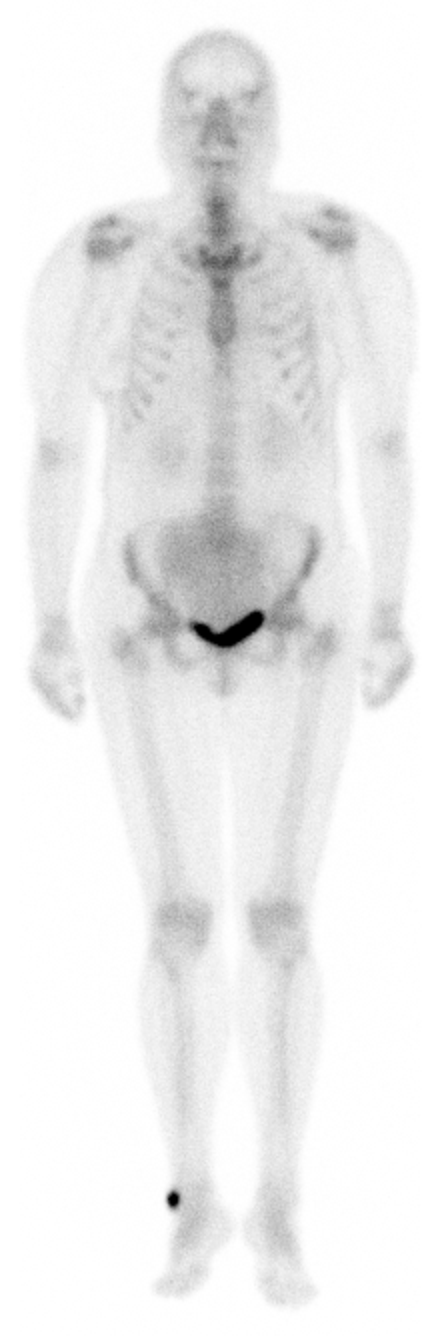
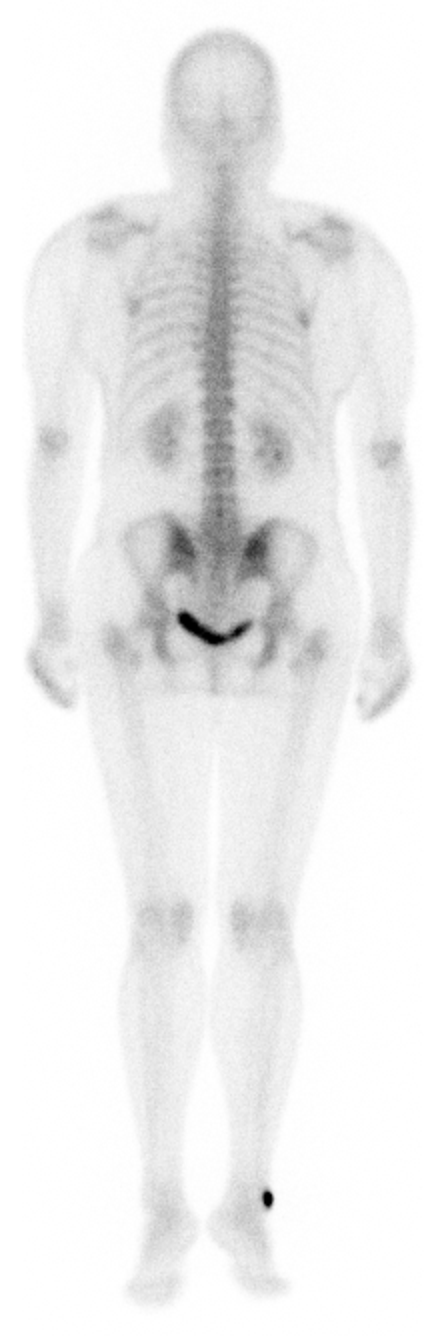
Whole-body bone scintigraphy with Tc-99m MDP.
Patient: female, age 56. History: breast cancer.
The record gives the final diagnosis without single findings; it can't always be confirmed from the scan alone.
Views: anterior and posterior
Diagnosis: no bone metastases